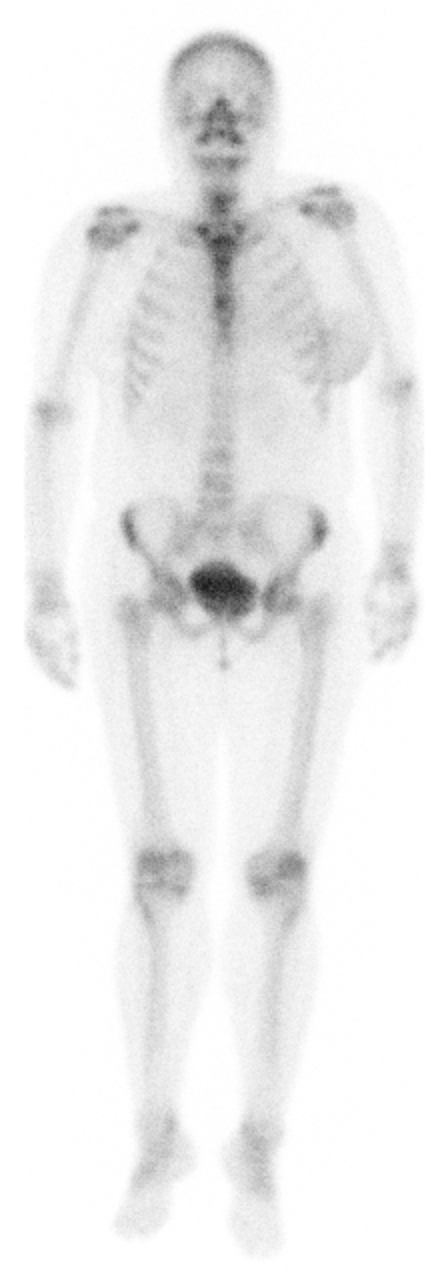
Anterior projection.
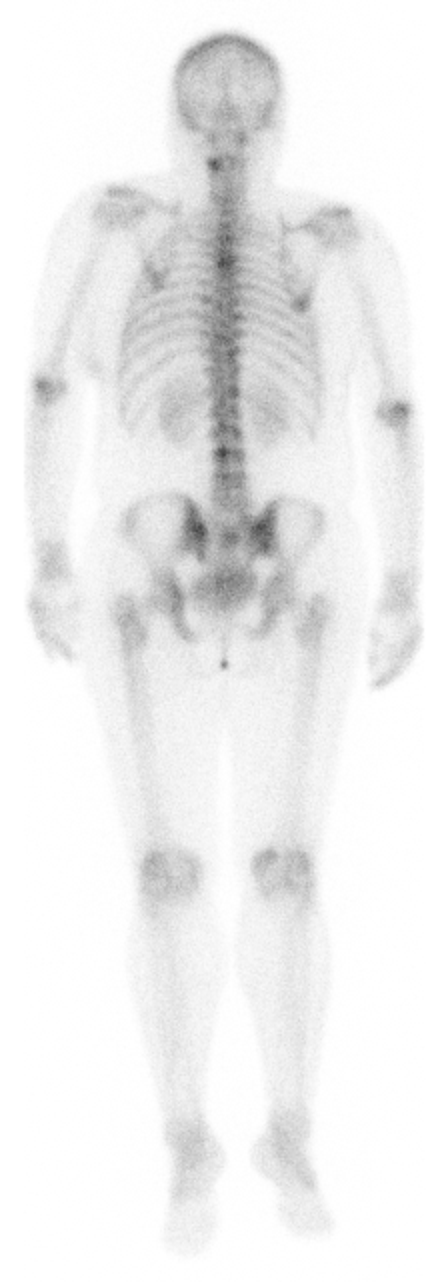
Posterior projection.
Planar whole-body bone scan, 99mTc-MDP.
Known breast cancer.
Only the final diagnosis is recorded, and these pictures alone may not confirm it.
The study was read as follows: bone metastases.